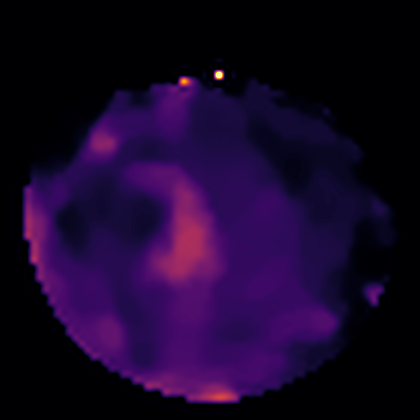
Cardiac SPECT, 99mTc-sestamibi at rest.
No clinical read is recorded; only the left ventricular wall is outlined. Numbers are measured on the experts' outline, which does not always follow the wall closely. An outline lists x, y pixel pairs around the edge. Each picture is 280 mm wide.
The front of the chest is at the top and the patient's left on the right.
Transaxial slice 1 of 7, from the top down, 12 mm apart.
Wall outline [187, 200, 203, 214, 203, 260, 188, 275, 171, 275, 162, 261, 174, 248, 174, 214, 186, 206].
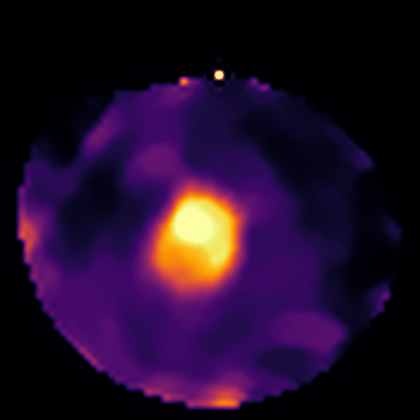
Slice 2.
Wall outline [183, 186, 212, 186, 245, 208, 245, 254, 239, 266, 215, 291, 201, 293, 194, 299, 183, 299, 138, 277, 138, 243, 146, 228, 161, 219, 168, 201].
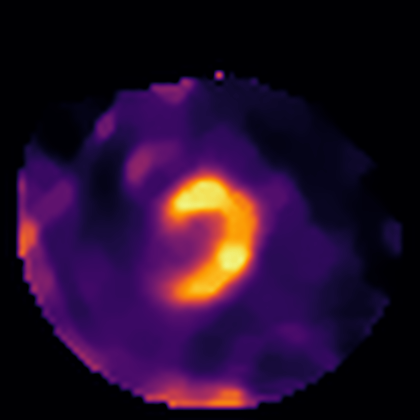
Slice 3.
Wall outline [201, 168, 218, 168, 263, 207, 263, 236, 251, 255, 251, 272, 227, 297, 212, 305, 159, 305, 152, 299, 142, 299, 138, 295, 138, 279, 144, 272, 170, 270, 178, 274, 191, 268, 204, 254, 204, 243, 197, 235, 166, 233, 156, 218, 156, 207, 169, 188].
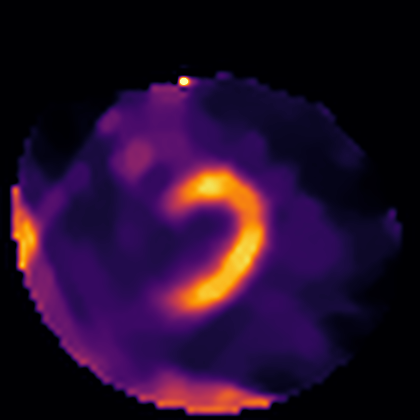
Slice 4.
Wall outline [201, 162, 224, 162, 261, 192, 269, 207, 269, 242, 251, 267, 249, 281, 227, 303, 200, 317, 160, 317, 156, 313, 158, 288, 165, 282, 178, 286, 192, 272, 203, 268, 234, 230, 234, 219, 218, 203, 201, 203, 182, 215, 171, 215, 162, 206, 169, 188].
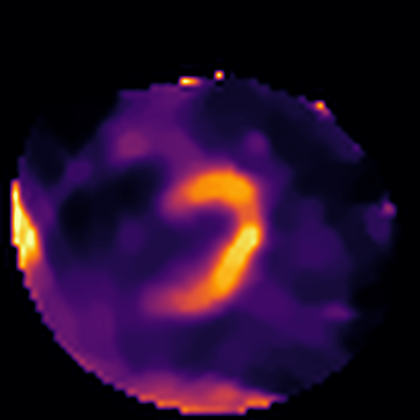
Slice 5.
Wall outline [201, 162, 224, 162, 255, 180, 257, 194, 263, 201, 263, 248, 249, 281, 224, 305, 212, 311, 153, 311, 146, 304, 151, 290, 170, 288, 185, 280, 226, 239, 234, 224, 224, 209, 171, 209, 164, 202, 169, 188].
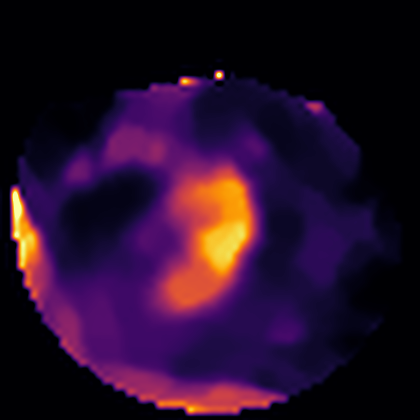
Slice 6.
Wall outline [201, 168, 236, 168, 249, 180, 251, 200, 257, 207, 257, 236, 233, 284, 212, 305, 201, 305, 194, 311, 148, 305, 144, 301, 145, 278, 161, 280, 192, 236, 191, 230, 174, 218, 174, 201, 180, 194, 181, 182].
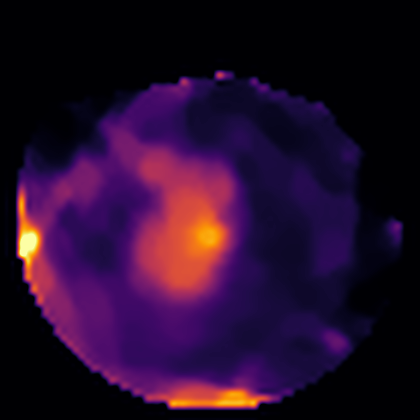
Slice 7.
Wall outline [199, 182, 220, 194, 221, 206, 233, 225, 233, 248, 221, 261, 209, 291, 194, 299, 171, 299, 139, 285, 138, 237, 146, 223, 173, 214].
Outlined in 3D, the left ventricular wall measures 322 mL.